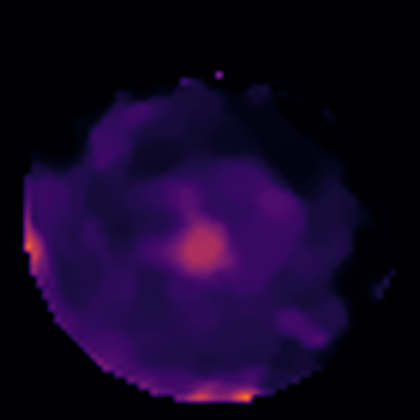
Myocardial perfusion SPECT with Tc-99m sestamibi at rest.
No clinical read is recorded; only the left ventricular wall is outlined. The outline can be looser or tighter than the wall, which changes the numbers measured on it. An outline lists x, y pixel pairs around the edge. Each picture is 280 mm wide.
The front of the chest is at the top and the patient's left on the right.
Transaxial slice 1 of 6, from the top down, 12 mm apart.
Wall outline [195, 228, 212, 228, 221, 237, 221, 260, 212, 269, 189, 269, 180, 260, 180, 243].
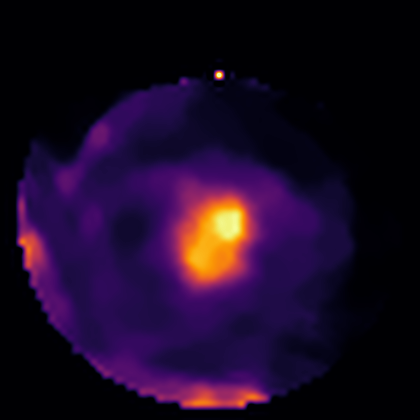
Slice 2.
Wall outline [207, 192, 245, 194, 257, 207, 257, 236, 245, 255, 243, 274, 218, 287, 190, 287, 168, 254, 168, 226, 179, 219, 186, 206].
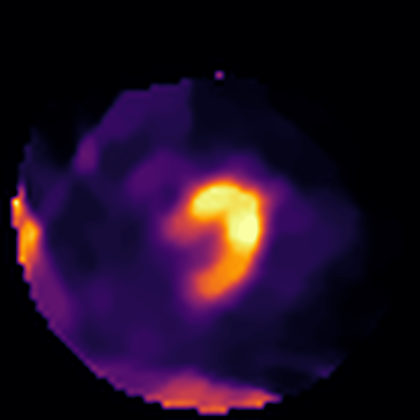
Slice 3.
Wall outline [213, 174, 236, 174, 243, 180, 257, 182, 273, 199, 269, 230, 263, 237, 263, 254, 245, 285, 212, 305, 187, 303, 186, 279, 204, 260, 204, 250, 199, 245, 183, 245, 171, 239, 162, 225, 188, 186].
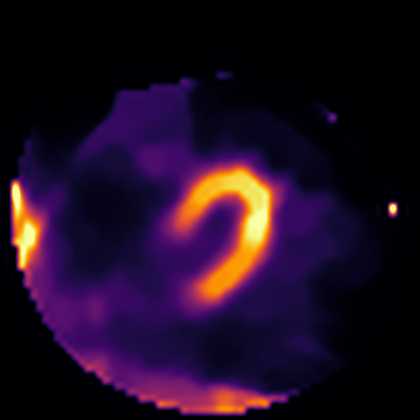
Slice 4.
Wall outline [219, 162, 248, 162, 270, 184, 280, 188, 281, 200, 275, 207, 275, 236, 269, 243, 267, 257, 227, 297, 212, 305, 190, 305, 186, 291, 228, 248, 238, 211, 230, 203, 219, 203, 182, 239, 170, 233, 168, 219, 186, 194, 188, 180].
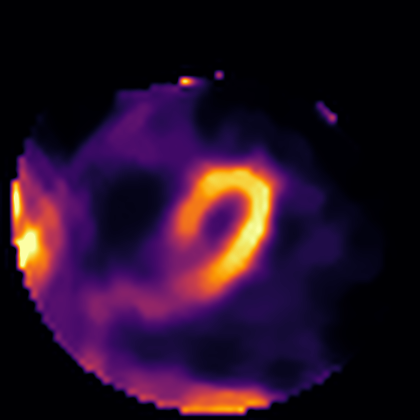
Slice 5.
Wall outline [201, 162, 263, 164, 275, 177, 275, 212, 269, 219, 269, 236, 251, 273, 212, 299, 183, 299, 174, 290, 180, 255, 168, 242, 168, 219, 186, 194, 192, 171]; cavity [219, 204, 232, 206, 233, 224, 208, 245, 204, 241, 204, 219].
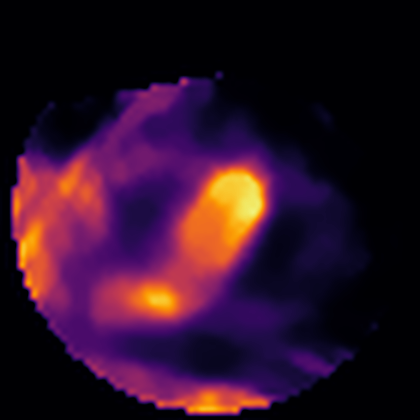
Slice 6.
Wall outline [213, 162, 257, 164, 269, 177, 269, 212, 251, 237, 243, 257, 221, 279, 189, 287, 174, 277, 168, 237, 180, 207, 196, 191, 198, 177].
Outlined in 3D, the left ventricular wall measures 251 mL.